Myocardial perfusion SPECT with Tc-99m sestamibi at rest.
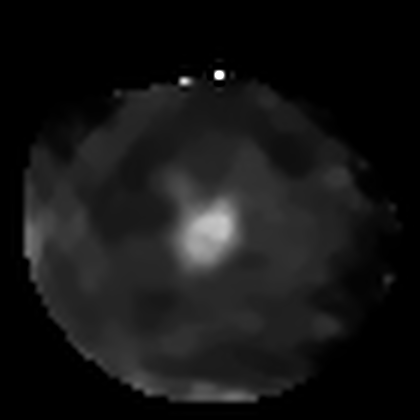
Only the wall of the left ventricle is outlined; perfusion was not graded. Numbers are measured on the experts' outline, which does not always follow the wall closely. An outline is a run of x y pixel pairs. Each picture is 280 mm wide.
The front of the chest is at the top and the patient's left on the right.
Transaxial slice 1 of 6, from the top down, 12 mm apart.
Wall outline 213 198 230 198 239 207 239 242 212 269 189 269 174 259 174 225 186 206 206 204.
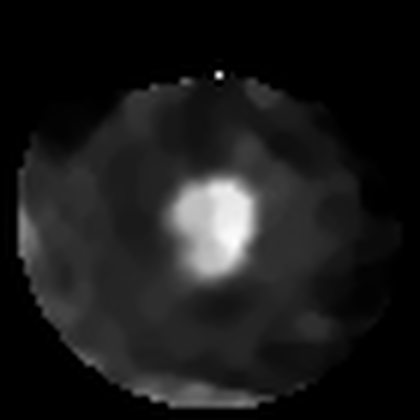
Slice 2.
Wall outline 213 174 235 174 242 185 255 192 257 224 233 273 218 281 189 281 174 271 178 241 162 224 162 207 170 193 182 192.
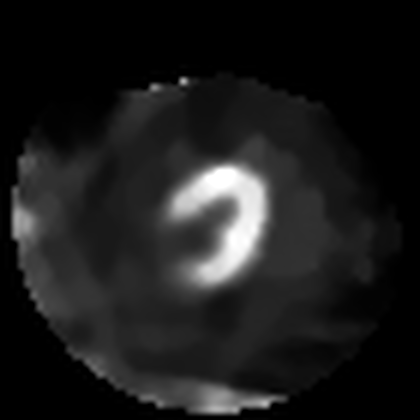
Slice 3.
Wall outline 213 162 250 164 253 173 269 189 269 230 255 257 233 279 218 287 189 287 175 279 174 262 178 258 203 256 216 236 222 214 213 209 194 221 166 221 162 207 170 193.
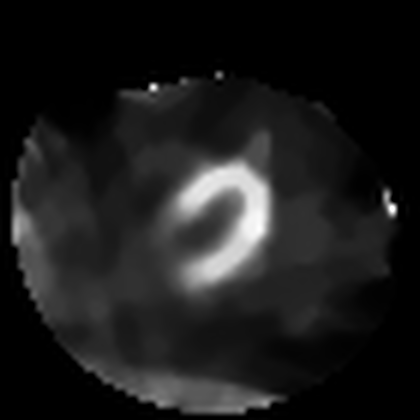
Slice 4.
Wall outline 231 156 245 158 269 183 275 195 275 230 241 264 233 279 200 293 189 293 175 285 174 267 183 258 213 245 222 230 238 221 240 196 235 193 225 197 206 215 166 231 162 229 162 207 198 170.
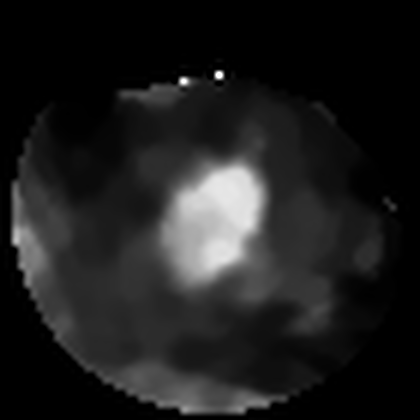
Slice 5.
Wall outline 231 156 242 156 255 168 269 195 263 224 237 268 206 287 183 287 156 248 162 213 170 199.
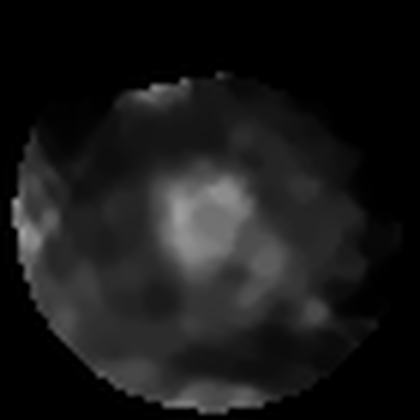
Slice 6.
Wall outline 229 176 233 178 234 189 245 196 245 217 228 224 225 256 190 257 186 253 186 213 195 204 207 203 211 188.
Volume of the experts' 3D outline of the wall: 228 mL.